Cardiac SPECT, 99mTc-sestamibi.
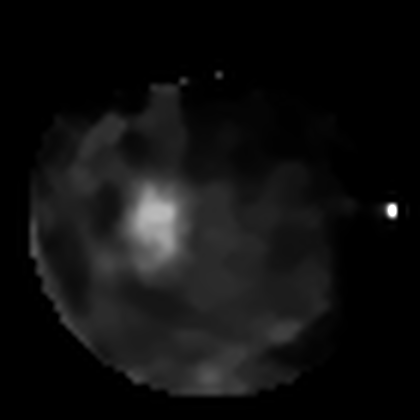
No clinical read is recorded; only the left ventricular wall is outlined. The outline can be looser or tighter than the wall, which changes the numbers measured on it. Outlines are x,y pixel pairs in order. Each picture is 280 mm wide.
The front of the chest is at the top and the patient's left on the right.
Transaxial slice 1 of 8, from the top down, 12 mm apart.
Wall outline [145,182,172,188,179,201,179,218,185,225,177,251,152,269,140,262,144,249,126,230,126,213,138,200,138,189].
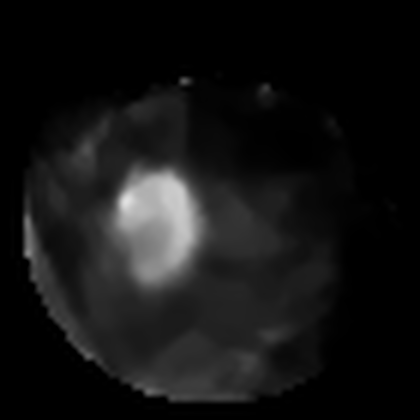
Slice 2.
Wall outline [135,168,145,172,153,168,173,170,191,189,203,219,203,242,189,263,158,287,147,287,134,275,132,255,108,230,114,201].
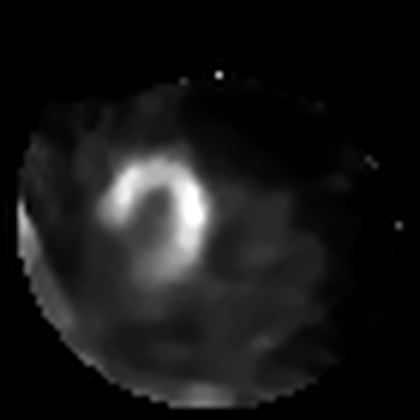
Slice 3.
Wall outline [129,156,176,156,190,164,215,201,215,218,209,225,203,254,190,273,176,281,153,281,138,271,168,212,168,201,161,193,153,191,145,198,137,218,128,227,111,227,96,212,102,195,114,182,114,171].
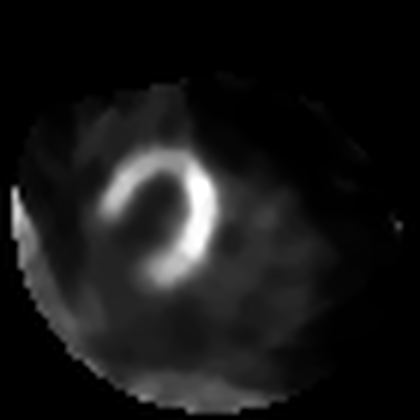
Slice 4.
Wall outline [153,144,165,150,188,150,213,174,221,189,221,224,215,231,209,260,191,279,176,287,153,287,144,278,144,261,166,245,180,218,180,183,173,175,159,173,147,179,113,219,106,221,102,217,102,195,116,168].
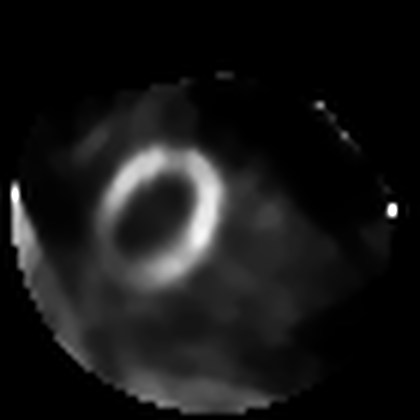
Slice 5.
Wall outline [153,144,164,144,171,150,194,150,206,156,227,189,227,206,221,213,221,224,209,254,170,287,141,287,132,273,180,236,192,212,190,180,182,173,159,173,138,187,113,219,106,221,102,217,102,195,122,162,135,150,146,150].
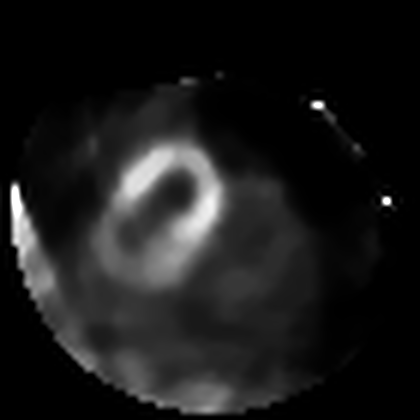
Slice 6.
Wall outline [159,138,191,140,221,177,227,189,227,206,209,242,193,258,189,269,164,287,147,287,108,267,96,248,96,237,102,230,108,201,120,182,120,171]; cavity [171,174,190,176,191,200,163,222,141,256,122,256,114,242,114,225,123,216,135,215,140,204].
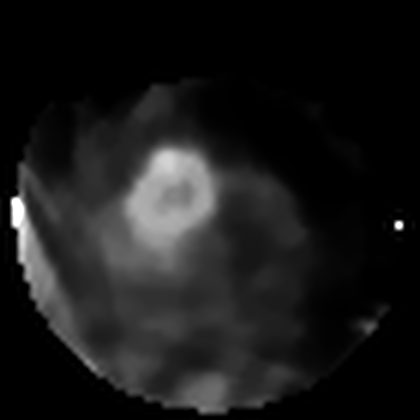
Slice 7.
Wall outline [165,144,194,150,207,162,221,183,215,195,215,212,193,234,179,255,177,268,117,269,102,248,102,232,119,225,120,201,144,170,146,156].
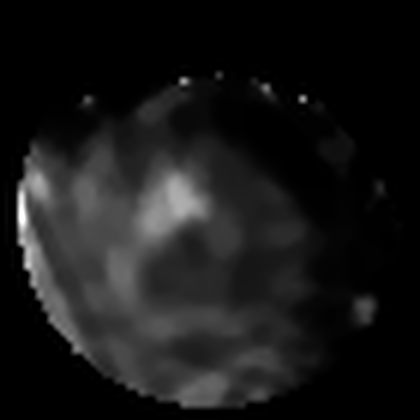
Slice 8.
Wall outline [166,168,176,168,195,180,209,201,209,212,200,221,183,221,158,245,136,245,132,241,132,219,138,212,138,201].
Volume of the experts' 3D outline of the wall: 327 mL.